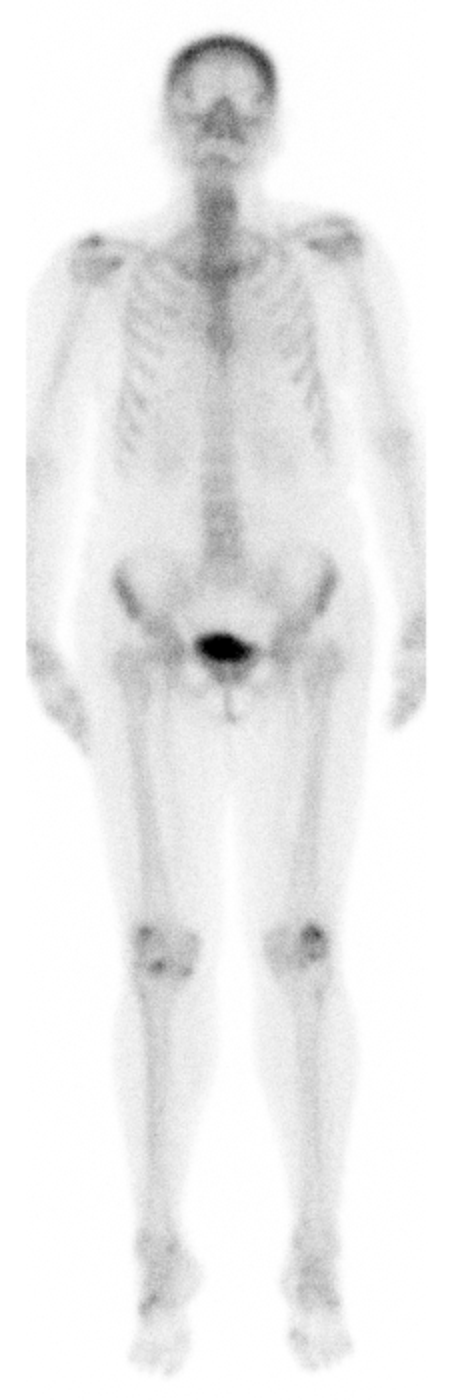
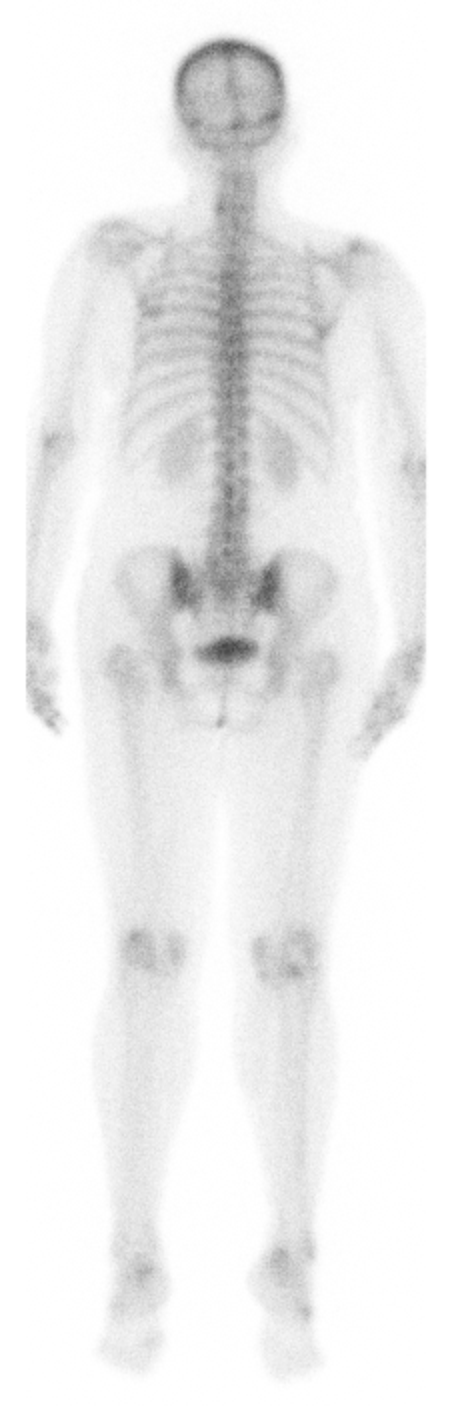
Planar whole-body bone scan, 99mTc-MDP.
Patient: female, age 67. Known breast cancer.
Anterior and posterior views.
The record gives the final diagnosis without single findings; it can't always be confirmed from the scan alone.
Nuclear physician's diagnosis: no bone metastases.